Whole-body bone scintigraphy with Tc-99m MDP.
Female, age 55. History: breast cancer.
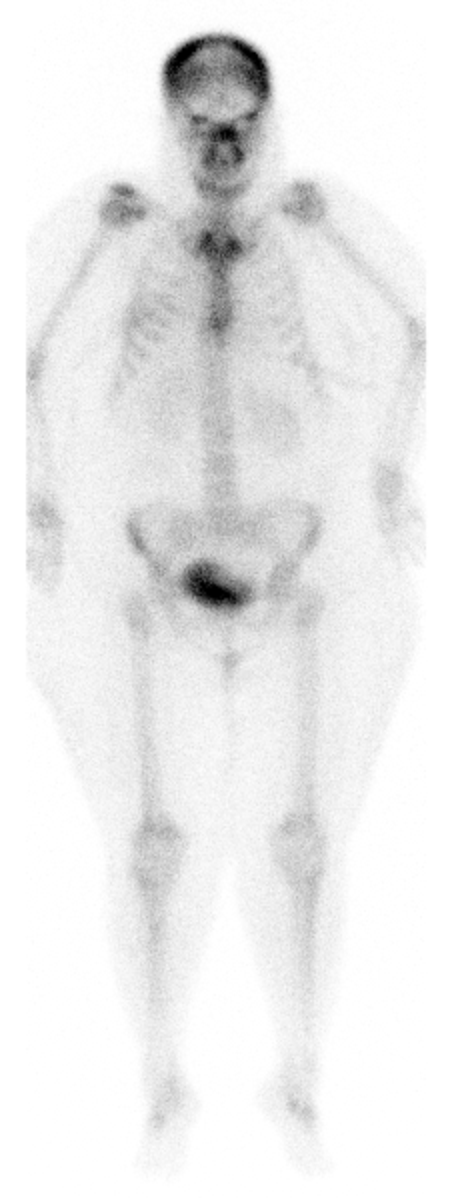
Anterior projection.
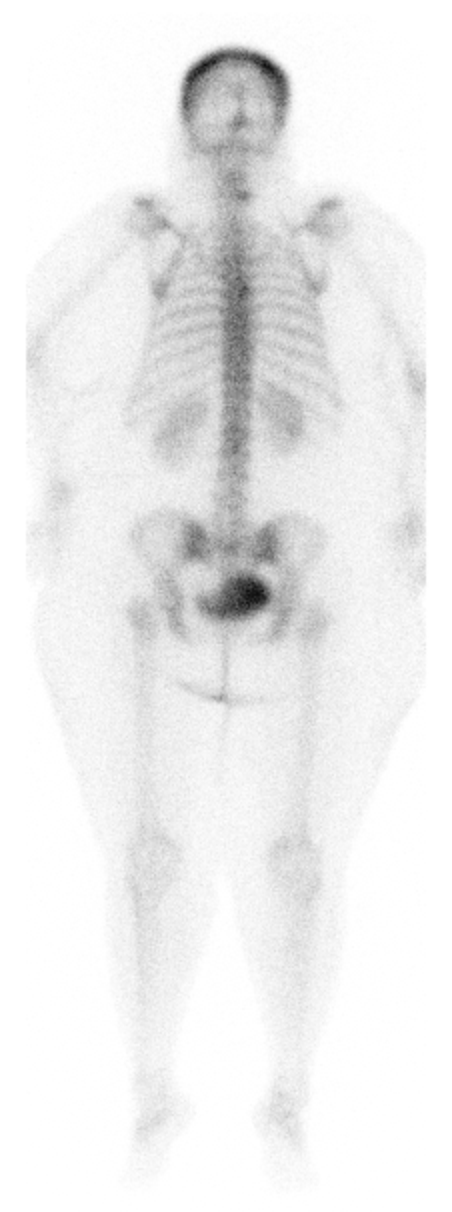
Posterior projection.
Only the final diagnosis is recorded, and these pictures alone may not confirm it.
Diagnosis: no bone metastases